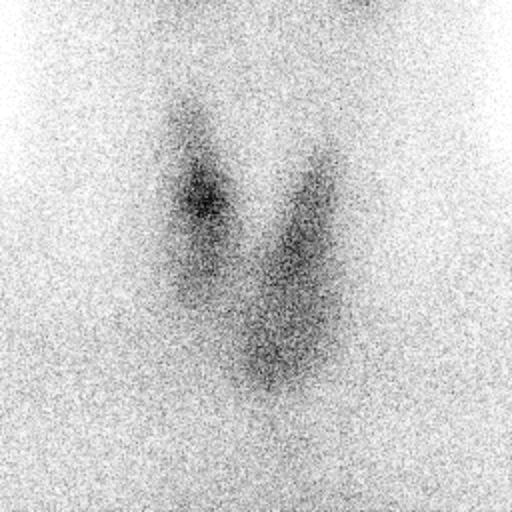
Anterior projection.
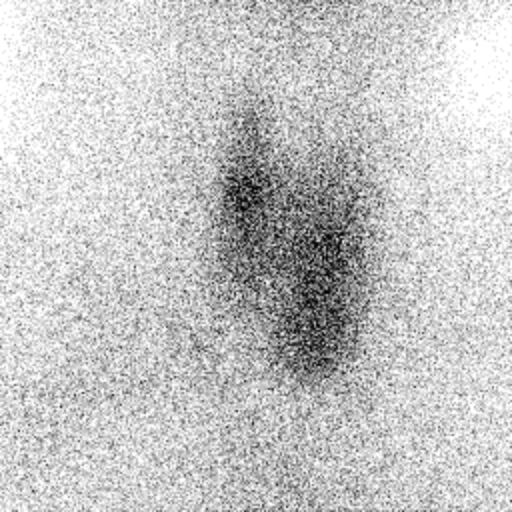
Right anterior oblique (RAO) projection.
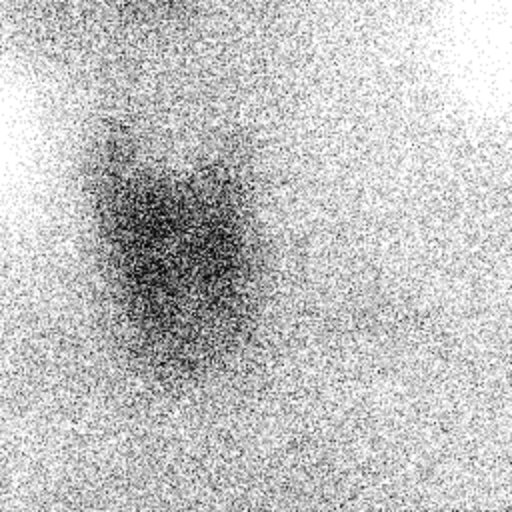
Left anterior oblique (LAO) projection.
Thyroid scintigraphy with Tc-99m pertechnetate.
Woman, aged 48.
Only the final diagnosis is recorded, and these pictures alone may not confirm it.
Conclusion: multinodular goiter.